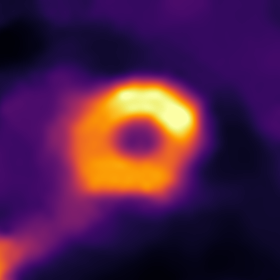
Tc-99m MIBI myocardial perfusion SPECT at rest, CZT camera.
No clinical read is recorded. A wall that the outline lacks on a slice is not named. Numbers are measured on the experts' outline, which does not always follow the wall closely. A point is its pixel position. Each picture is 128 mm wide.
Apical short-axis slice.
Anterior wall at (x: 134, y: 97), lateral wall at (x: 182, y: 136), inferior wall at (x: 134, y: 178) and septum at (x: 86, y: 136).
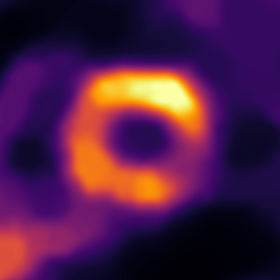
Short axis, mid-ventricle.
Anterior wall at (x: 144, y: 87), lateral wall at (x: 196, y: 136), inferior wall at (x: 144, y: 189) and septum at (x: 84, y: 136).
Mean counts as a share of the ventricle's peak: anterior wall 75%, lateral wall 46%, inferior wall 57% and septum 60%.
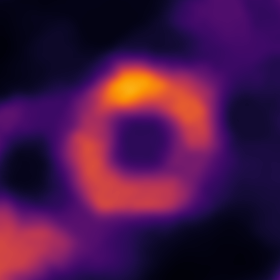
Short axis, basal third.
Anterior wall at (x: 140, y: 84), lateral wall at (x: 195, y: 136), inferior wall at (x: 140, y: 196) and septum at (x: 85, y: 136).
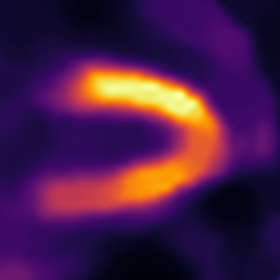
Vertical long-axis slice.
Anterior wall at (x: 131, y: 87), apex at (x: 204, y: 136) and inferior wall at (x: 131, y: 189).
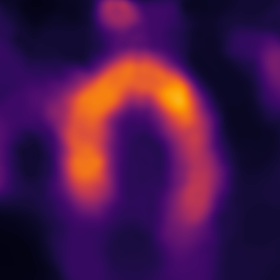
Horizontal long axis.
Apex at (x: 134, y: 74), lateral wall at (x: 194, y: 141) and septum at (x: 82, y: 141).